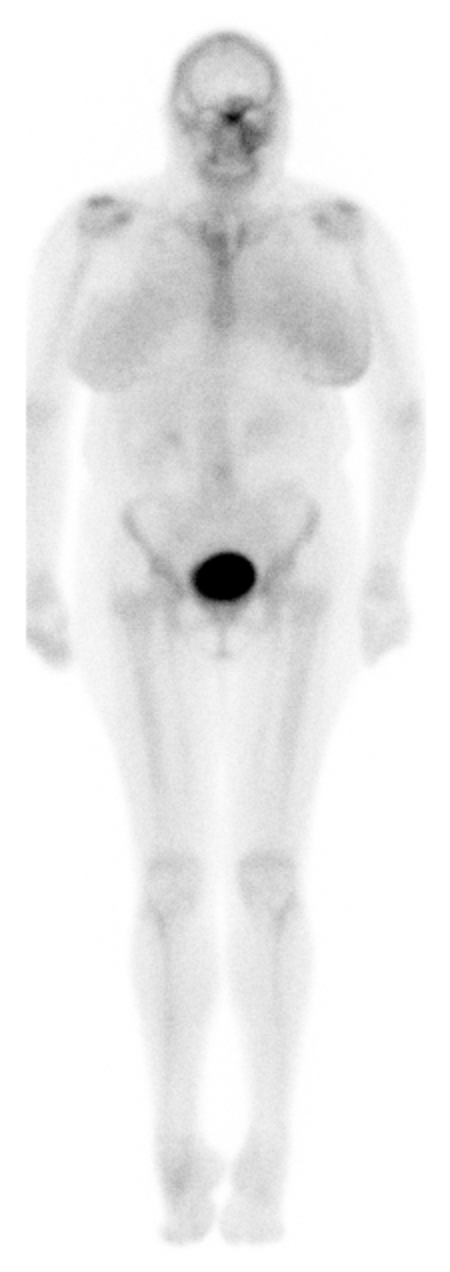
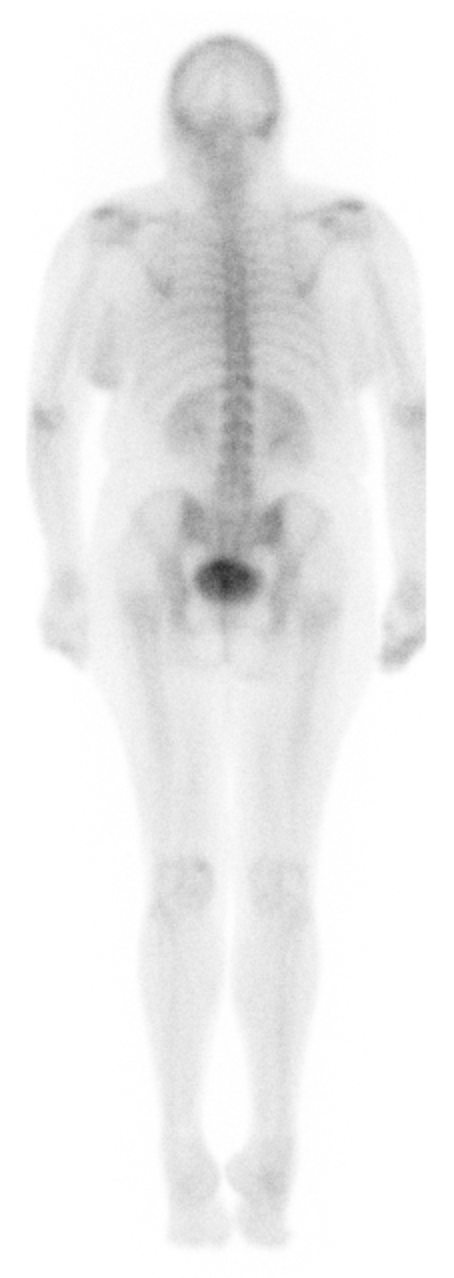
Planar whole-body bone scan, 99mTc-MDP.
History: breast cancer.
Anterior and posterior views.
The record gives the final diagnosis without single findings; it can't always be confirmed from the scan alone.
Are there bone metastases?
No bone metastases.